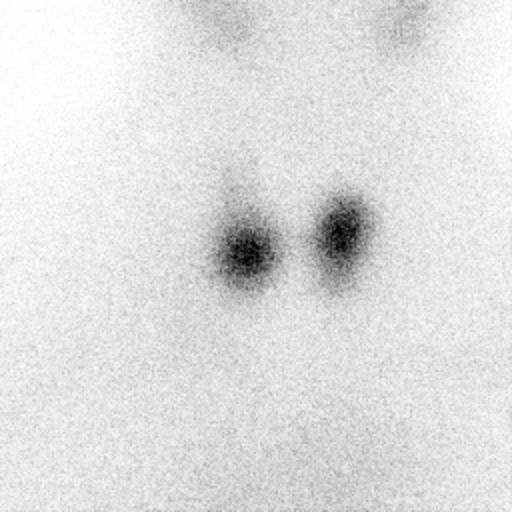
Anterior projection.
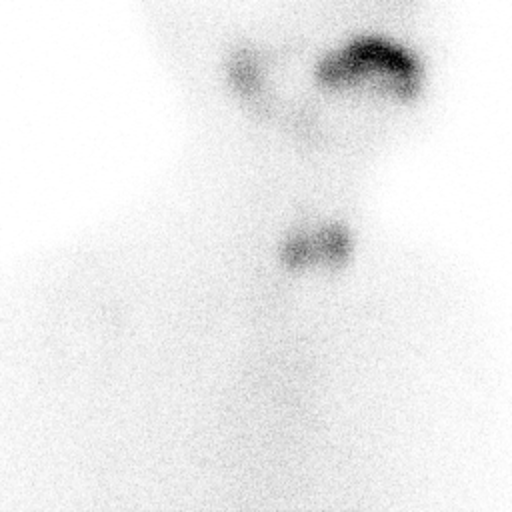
Right anterior oblique (RAO) projection.
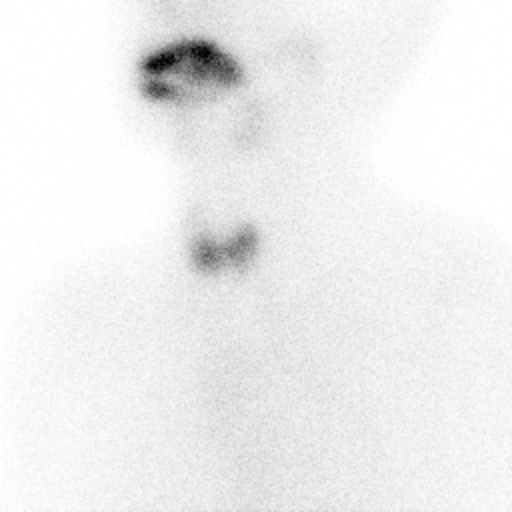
Left anterior oblique (LAO) projection.
Planar thyroid scintigraphy, 99mTc-pertechnetate.
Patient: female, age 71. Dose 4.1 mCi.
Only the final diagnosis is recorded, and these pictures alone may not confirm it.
Impression: multinodular goiter.